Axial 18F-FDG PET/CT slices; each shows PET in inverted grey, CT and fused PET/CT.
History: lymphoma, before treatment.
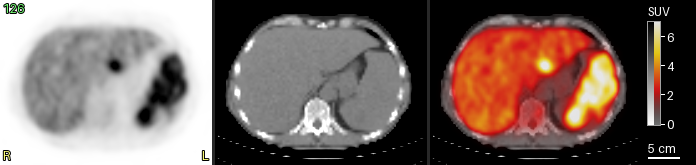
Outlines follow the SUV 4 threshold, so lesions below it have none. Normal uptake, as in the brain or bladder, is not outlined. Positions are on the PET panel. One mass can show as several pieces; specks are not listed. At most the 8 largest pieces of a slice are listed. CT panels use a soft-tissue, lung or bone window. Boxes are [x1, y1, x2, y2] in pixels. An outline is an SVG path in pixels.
Slice 126, abdomen:
- In the liver, box [47, 115, 57, 128], SUVmax 4.2
- On the left, box [107, 55, 125, 73], SUVmax 7.9
- In the spleen, outline M168 55L160 65V73L152 81L150 91L147 93V101L137 111V122L143 128L152 125L158 108L172 110V107L187 92V80L182 76L180 59L177 55Z, SUVmax 8.3
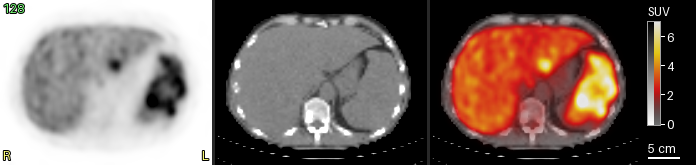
Slice 128, abdomen:
- On the left, box [107, 57, 122, 73], SUVmax 6.8
- In the spleen, outline M160 55L162 74L158 75L147 88L145 112L163 113L171 118L177 112V102L182 100L187 89L182 76V65L173 57Z, SUVmax 9.3
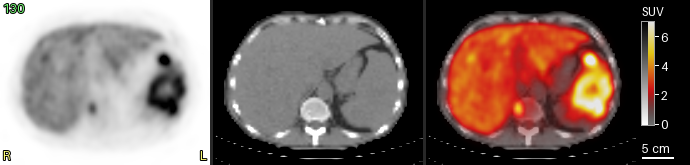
Slice 130, abdomen:
- On the left, box [112, 60, 118, 67], SUVmax 4.1
- In the spleen, outline M164 53L157 56V64L162 71L147 89V106L171 118L178 114L180 102L185 94V83L183 76L173 66L170 56Z, SUVmax 9.4
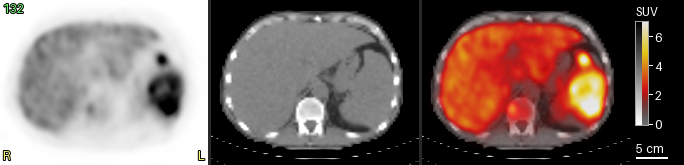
Slice 132, abdomen:
- In the spleen, outline M164 72L148 83V105H151L164 118H172L180 110V95L183 92V86L180 83V75L174 72Z, SUVmax 9.0
- On the left, box [158, 55, 168, 68], SUVmax 8.0
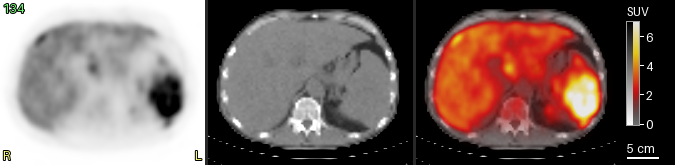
Slice 134, abdomen:
- On the right, box [35, 35, 47, 45], SUVmax 5.3
- Near the midline, box [90, 65, 98, 72], SUVmax 4.7
- In the spleen, outline M166 75L155 78L147 91V101L168 125L183 109V86L179 77Z, SUVmax 8.2
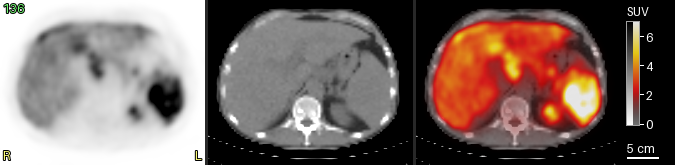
Slice 136, abdomen:
- In the liver, box [37, 32, 50, 43], SUVmax 5.3
- In the liver, box [53, 27, 67, 33], SUVmax 4.3
- On the right, box [70, 35, 88, 53], SUVmax 5.2
- Near the midline, box [88, 52, 103, 78], SUVmax 5.8
- In the spleen, outline M158 75L147 89V104L155 109V112L166 123H171L183 109V89L176 77H161Z, SUVmax 9.7
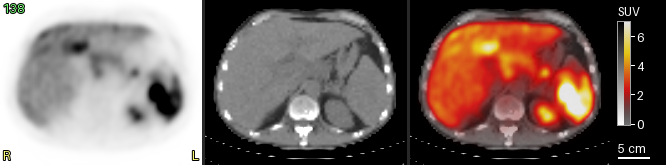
Slice 138, abdomen:
- In the liver, box [37, 45, 50, 55], SUVmax 4.5
- In the liver, box [40, 32, 50, 40], SUVmax 4.8
- In the liver, box [57, 27, 70, 33], SUVmax 4.2
- On the right, outline M70 37L62 41V52L65 55H82L90 49L87 38L74 40Z, SUVmax 6.8
- Near the midline, outline M90 55L92 67L99 76V75L97 64L102 58L99 55Z, SUVmax 4.5
- In the spleen, outline M153 75L147 88V99L165 120H172L182 107V93L177 78V77L168 90L157 75Z, SUVmax 10.8
These slices show tumour at the level of the abdomen, mostly in the spleen, on both sides; the highest SUV on them is 10.8.
Tissue diagnosis: DLBCL (diffuse large B-cell lymphoma).